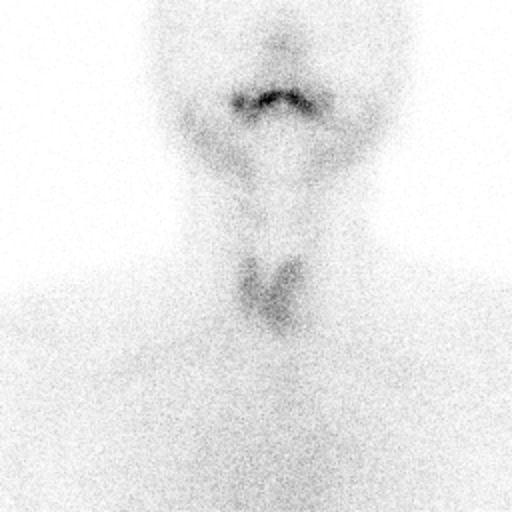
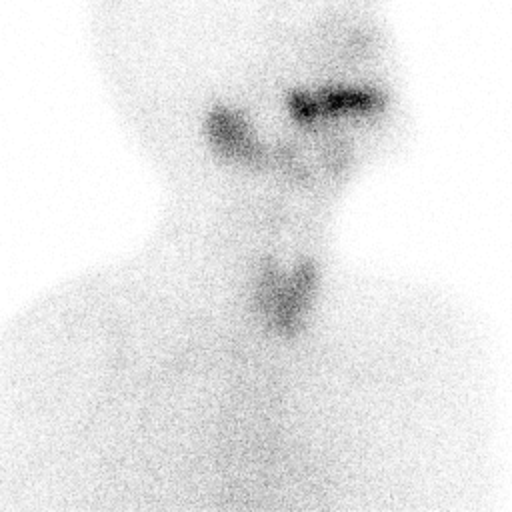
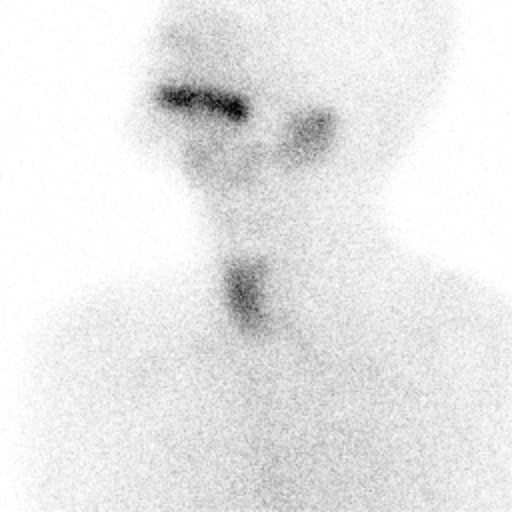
Thyroid scan on a gamma camera (technetium-99m pertechnetate).
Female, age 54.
Anterior, right anterior oblique and left anterior oblique views.
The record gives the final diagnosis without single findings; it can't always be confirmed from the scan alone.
Final read: multinodular goiter.